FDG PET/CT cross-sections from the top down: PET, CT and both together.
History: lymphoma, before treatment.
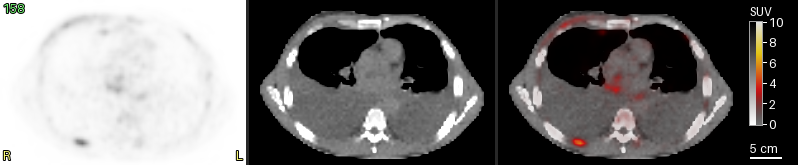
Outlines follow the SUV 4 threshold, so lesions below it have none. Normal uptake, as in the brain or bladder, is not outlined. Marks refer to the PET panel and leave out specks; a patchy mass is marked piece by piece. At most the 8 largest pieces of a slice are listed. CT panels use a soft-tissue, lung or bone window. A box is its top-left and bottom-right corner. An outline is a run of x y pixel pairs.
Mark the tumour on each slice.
Slice 158, chest: tumour on the right, box (76, 140), (86, 145), SUVmax 5.6.
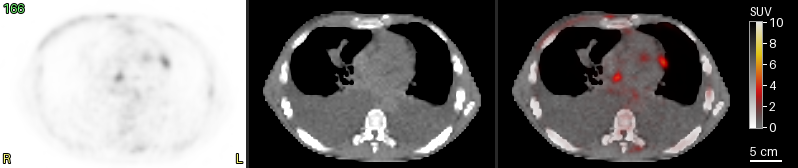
Slice 166, diaphragm: tumour near the midline, box (117, 76), (122, 79), SUVmax 4.2.
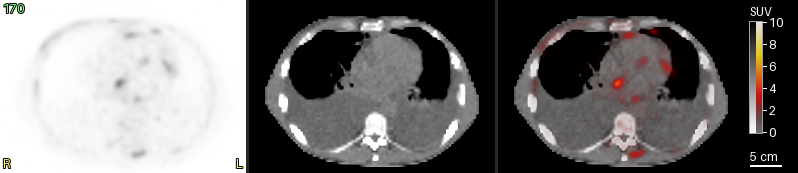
Slice 170, diaphragm: tumour near the midline, box (117, 81), (122, 87), SUVmax 4.9.
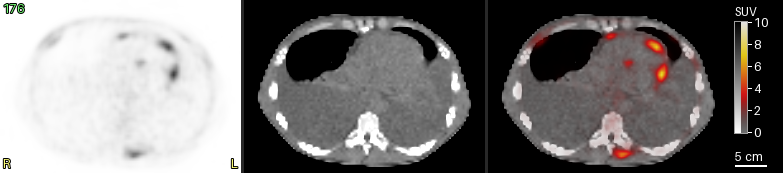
Slice 176, diaphragm: tumour on the left, box (130, 153), (139, 158), SUVmax 5.5; on the left, box (160, 41), (173, 51), SUVmax 7.3; on the left, box (170, 66), (178, 81), SUVmax 7.8.
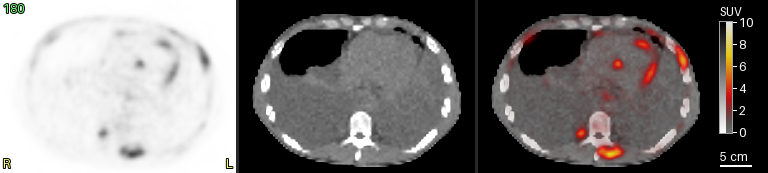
Slice 180, diaphragm: tumour on the right, box (99, 130), (107, 137), SUVmax 5.3; on the left, box (122, 148), (142, 158), SUVmax 7.4; on the left, box (162, 43), (167, 46), SUVmax 4.6; on the left, box (170, 69), (175, 79), SUVmax 4.8; on the left, box (200, 48), (208, 66), SUVmax 6.3.
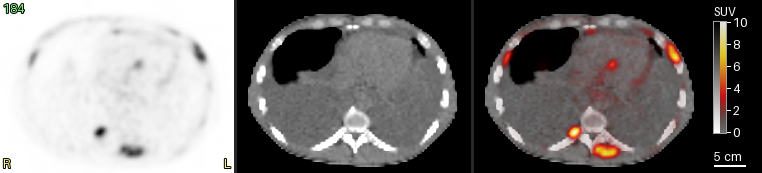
Slice 184, diaphragm: tumour on the right, box (31, 54), (36, 63), SUVmax 4.6; on the right, box (94, 127), (107, 137), SUVmax 10.1; on the left, box (120, 145), (142, 158), SUVmax 8.2; on the left, box (193, 46), (206, 61), SUVmax 7.7.
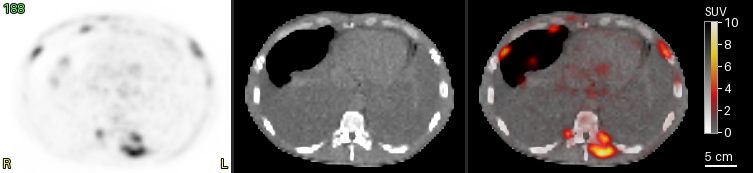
Slice 188, diaphragm: tumour on the right, box (33, 48), (41, 56), SUVmax 6.9; on the right, box (84, 28), (89, 31), SUVmax 4.8; on the right, box (96, 132), (102, 135), SUVmax 4.9; on the left, box (122, 145), (147, 158), SUVmax 9.5; on the left, box (132, 132), (142, 142), SUVmax 6.7; on the left, box (193, 43), (201, 56), SUVmax 5.0.
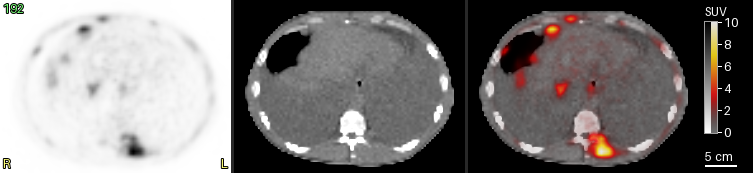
Slice 192, diaphragm: tumour on the right, box (79, 25), (91, 33), SUVmax 7.8; on the right, box (89, 86), (96, 94), SUVmax 5.0; on the right, box (99, 18), (106, 20), SUVmax 5.5; on the left, outline 125 135 122 140 122 141 126 137 129 141 127 155 130 158 141 158 145 154 145 148 134 135, SUVmax 10.2.
On these slices: tumour from the chest to the diaphragm, on both sides, SUVmax 10.2.
Tissue diagnosis: diffuse large B-cell lymphoma.